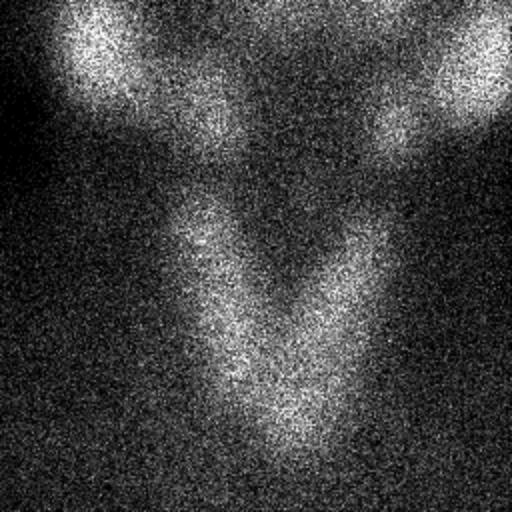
Anterior projection.
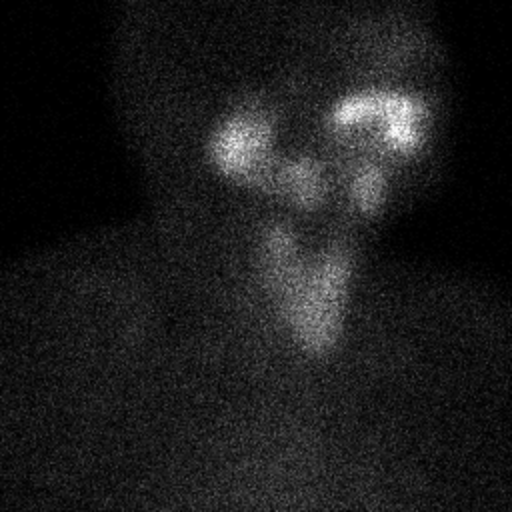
Right anterior oblique (RAO) projection.
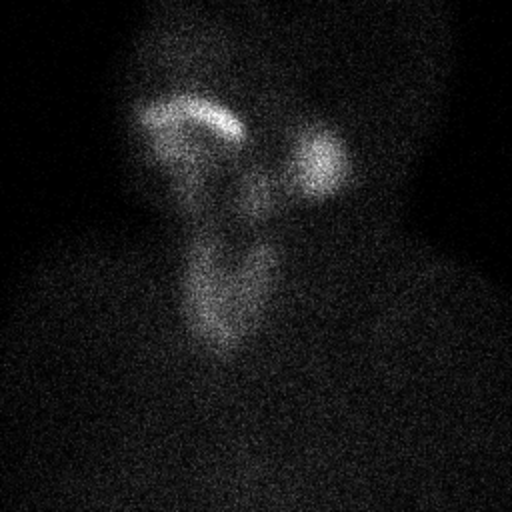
Left anterior oblique (LAO) projection.
Planar thyroid scintigraphy, 99mTc-pertechnetate.
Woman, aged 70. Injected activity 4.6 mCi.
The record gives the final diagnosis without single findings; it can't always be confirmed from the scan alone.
Diagnosis: multinodular goiter.